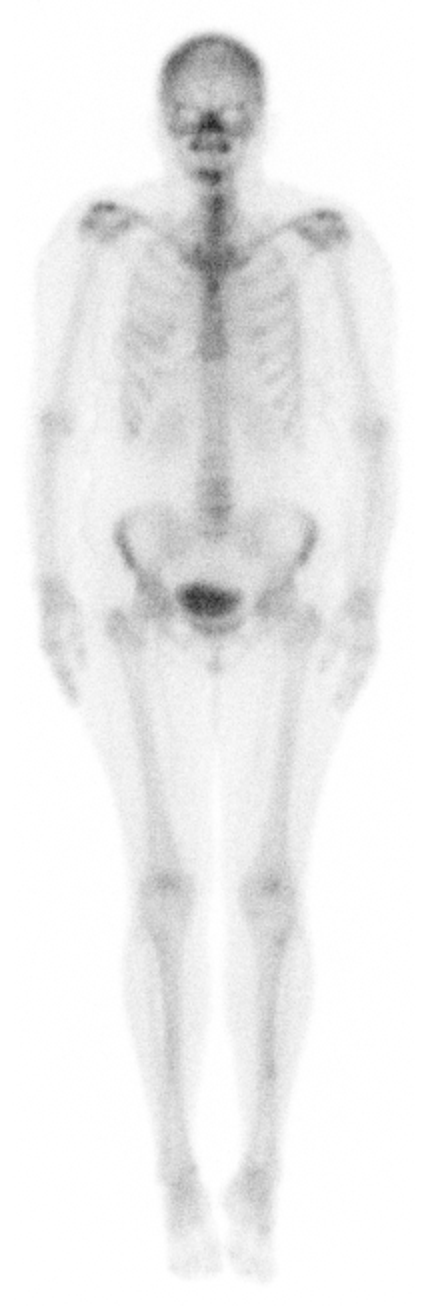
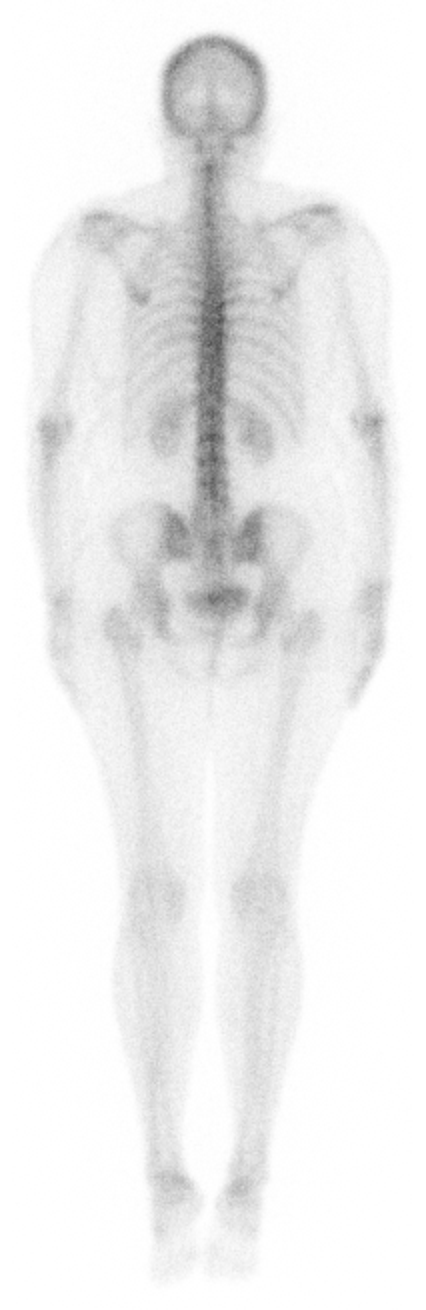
Whole-body Tc-99m MDP bone scan.
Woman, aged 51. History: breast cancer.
Anterior and posterior views.
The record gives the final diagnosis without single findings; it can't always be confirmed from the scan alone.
Reported diagnosis: no bone metastases.